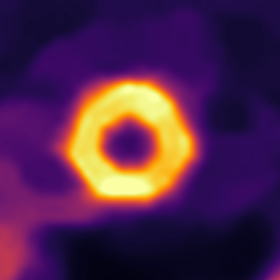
Cardiac SPECT, 99mTc-sestamibi at rest.
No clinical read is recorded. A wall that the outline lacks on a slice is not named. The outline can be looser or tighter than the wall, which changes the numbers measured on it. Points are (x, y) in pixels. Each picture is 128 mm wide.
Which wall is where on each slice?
Apical short-axis slice.
Anterior wall at (124, 96), lateral wall at (175, 139), inferior wall at (124, 186) and septum at (81, 139).
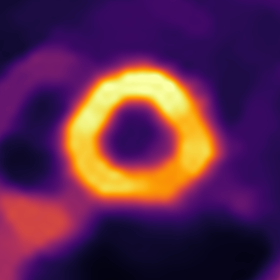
Mid-ventricular short-axis slice.
Anterior wall at (140, 81), lateral wall at (196, 132), inferior wall at (140, 186) and septum at (81, 132).
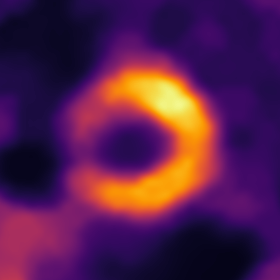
Basal short-axis slice.
Anterior wall at (145, 84), lateral wall at (196, 135), inferior wall at (145, 196) and septum at (83, 134).
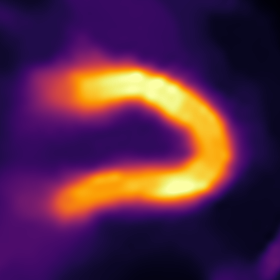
Vertical long-axis slice.
Anterior wall at (133, 81), apex at (212, 145) and inferior wall at (133, 186).
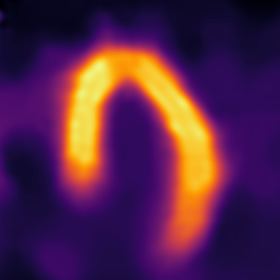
Horizontal long-axis slice.
Apex at (127, 65), lateral wall at (198, 150) and septum at (80, 150).